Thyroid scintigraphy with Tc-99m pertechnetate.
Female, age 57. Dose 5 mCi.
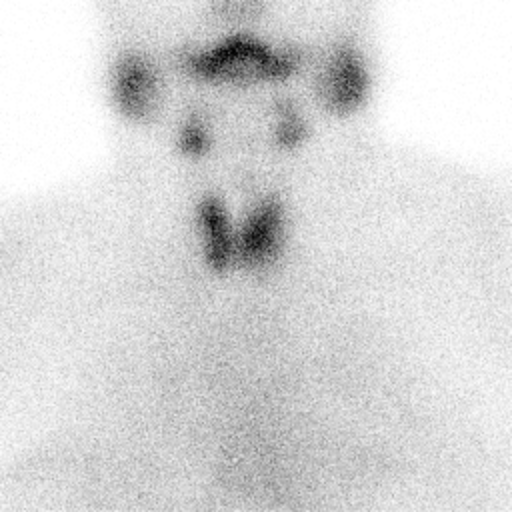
Anterior projection.
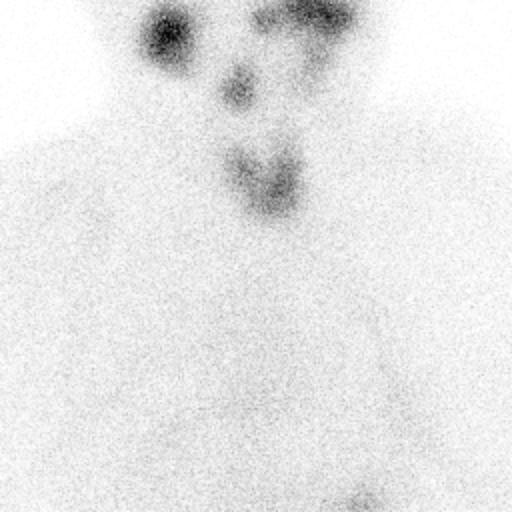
Right anterior oblique (RAO) projection.
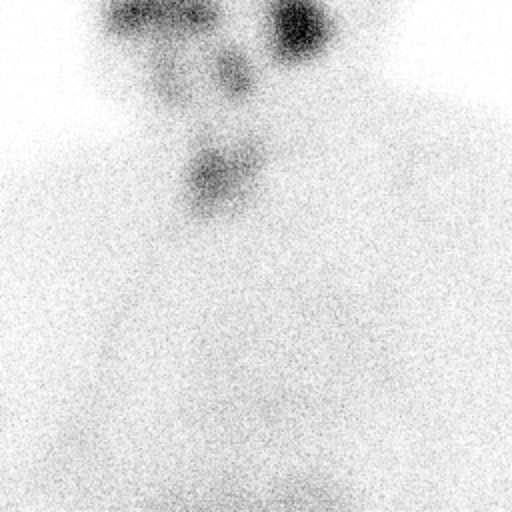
Left anterior oblique (LAO) projection.
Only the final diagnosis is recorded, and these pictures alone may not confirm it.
Nuclear physician's diagnosis: multinodular goiter.